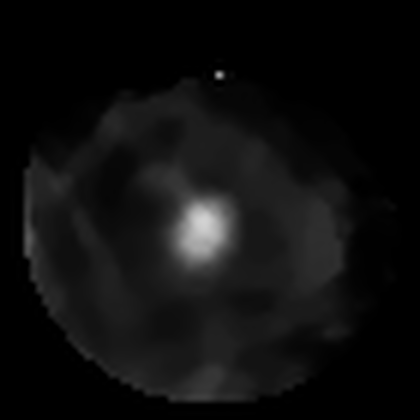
Tc-99m MIBI myocardial perfusion SPECT at rest, CZT camera.
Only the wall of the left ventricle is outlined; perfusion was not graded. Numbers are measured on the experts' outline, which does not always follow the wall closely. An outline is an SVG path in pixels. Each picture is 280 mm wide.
The front of the chest is at the top and the patient's left on the right.
Transaxial slice 1 of 6, from the top down, 12 mm apart.
Wall outline M184 198H224L233 207V242L219 262L189 269L168 248V231Z.
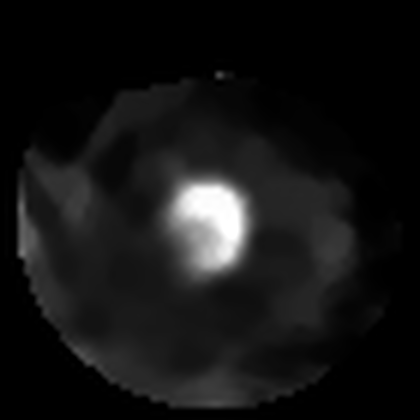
Slice 2.
Wall outline M201 174H224L249 192L251 242L237 268L206 281H195L180 266V255L162 230V207L170 187L182 186Z.
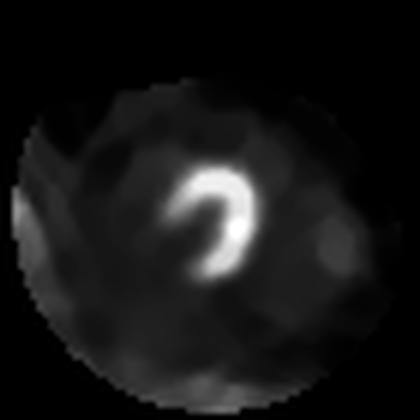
Slice 3.
Wall outline M195 162H242L263 189V230L243 269L218 281H196L192 277V261L210 242L215 212L201 209L176 227L162 218V201L168 189L183 179Z.
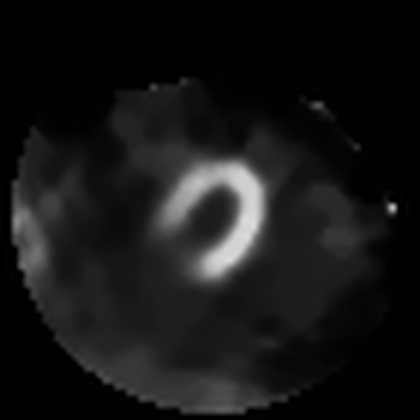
Slice 4.
Wall outline M196 156H242L269 183V218L263 225V236L255 251L224 281H195L186 272V261L228 224L234 201L227 193H210L176 233H160L156 229V213L169 188L184 179Z.
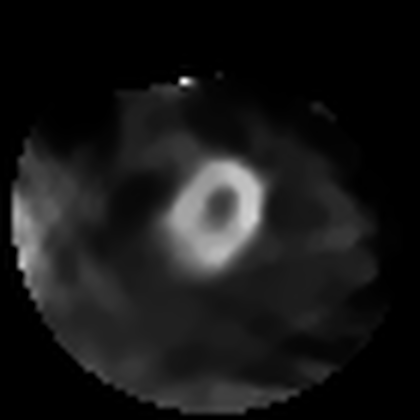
Slice 5.
Wall outline M207 156H236L267 180L263 230L230 269L218 275H189L168 254L158 223L181 182L189 179Z.
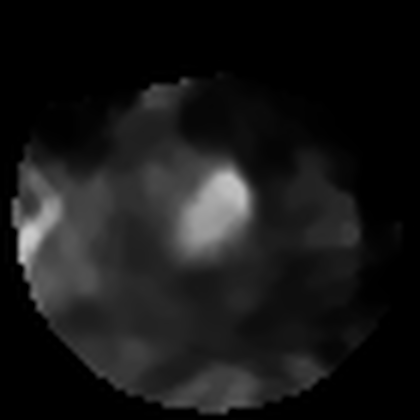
Slice 6.
Wall outline M208 162H230L243 174L251 189V218L245 225L243 239L218 257L183 263L168 242V213L185 201L188 192L204 176Z.
Outlined in 3D, the left ventricular wall measures 232 mL.